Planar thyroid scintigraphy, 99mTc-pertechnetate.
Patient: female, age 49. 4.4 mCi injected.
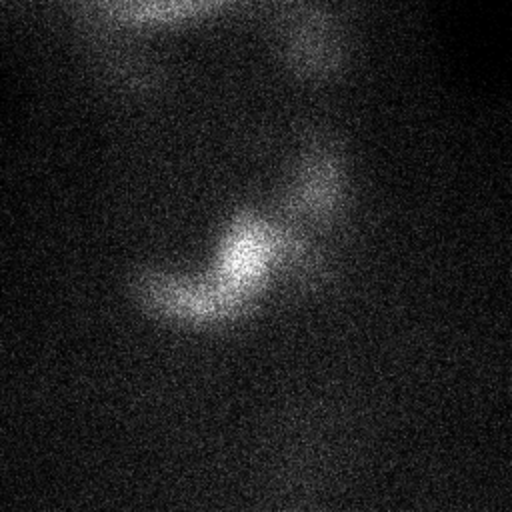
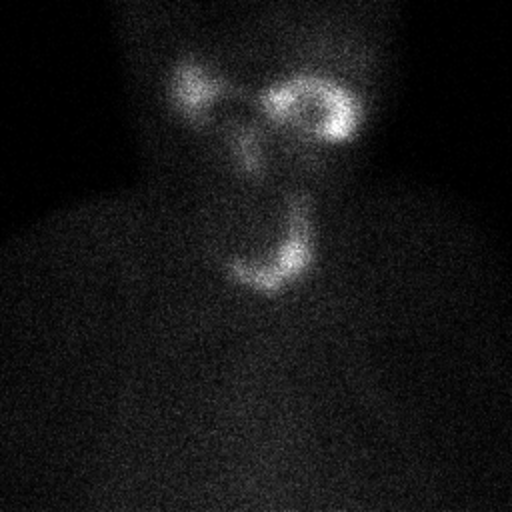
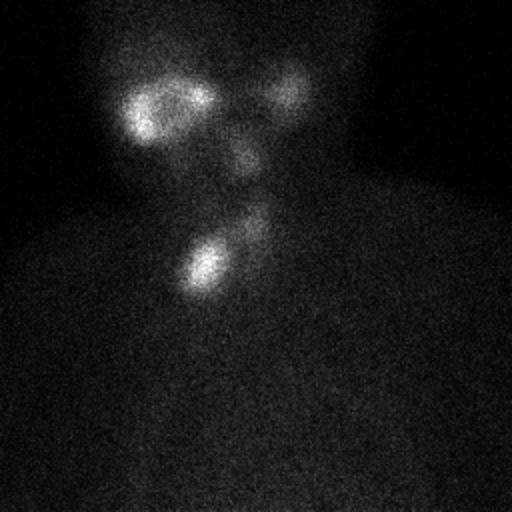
Anterior, right anterior oblique and left anterior oblique views.
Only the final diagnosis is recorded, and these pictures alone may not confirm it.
Nuclear physician's diagnosis: multinodular goiter.